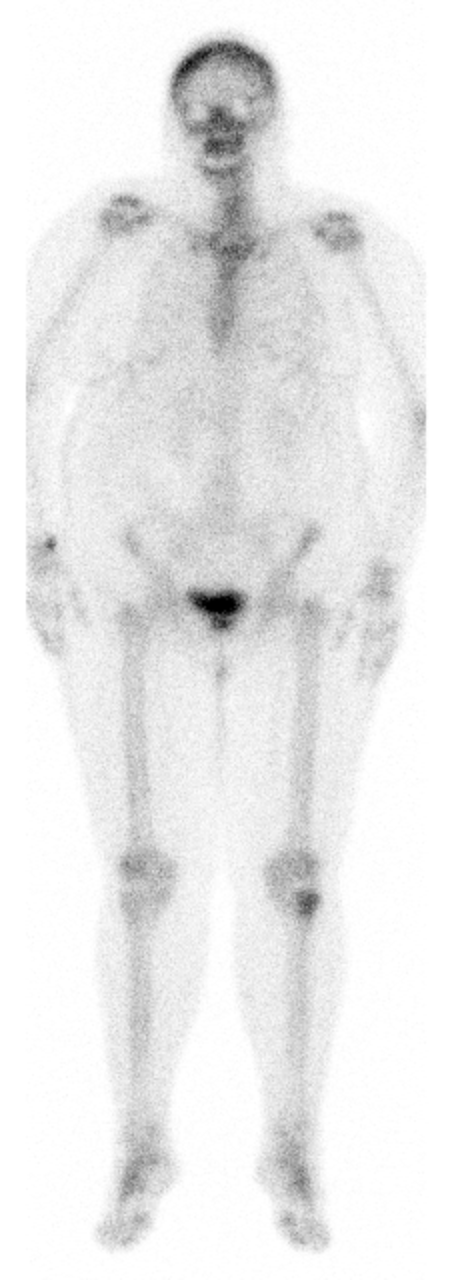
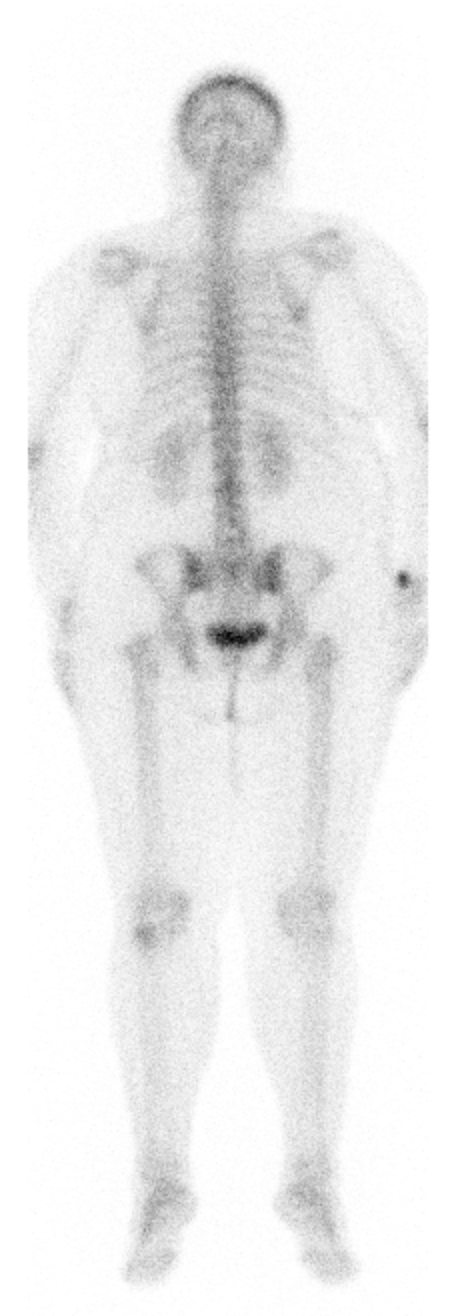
Whole-body Tc-99m MDP bone scan.
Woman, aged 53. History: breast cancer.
Anterior and posterior views.
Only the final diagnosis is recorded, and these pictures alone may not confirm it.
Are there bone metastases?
No bone metastases.